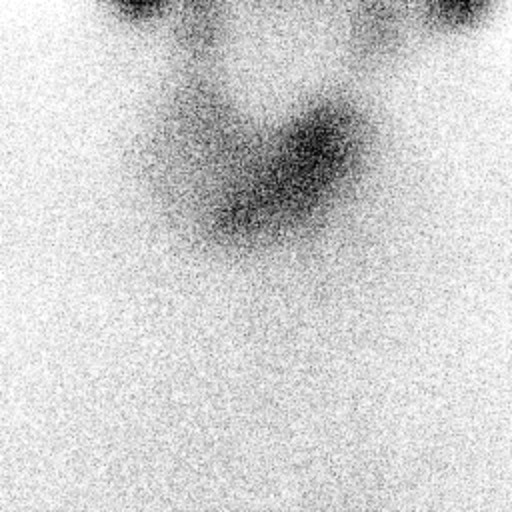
Anterior view.
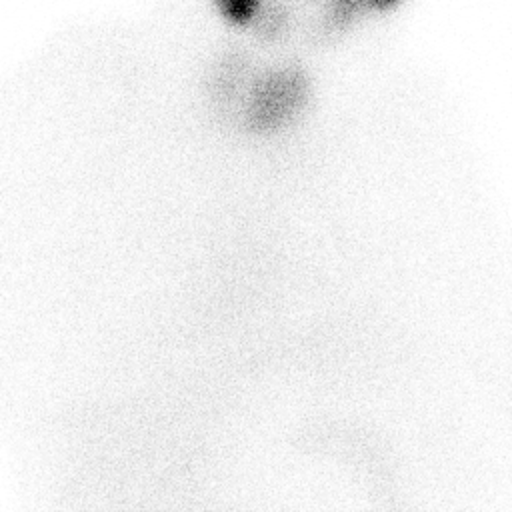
Right anterior oblique view.
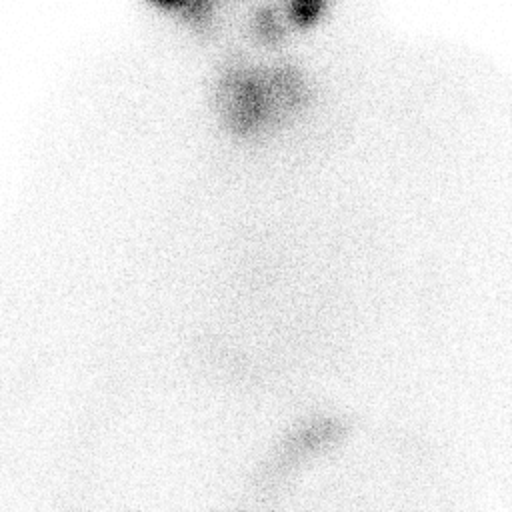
Left anterior oblique view.
Planar thyroid scintigraphy, 99mTc-pertechnetate.
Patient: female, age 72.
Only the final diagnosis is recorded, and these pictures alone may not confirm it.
The study was read as follows: multinodular goiter.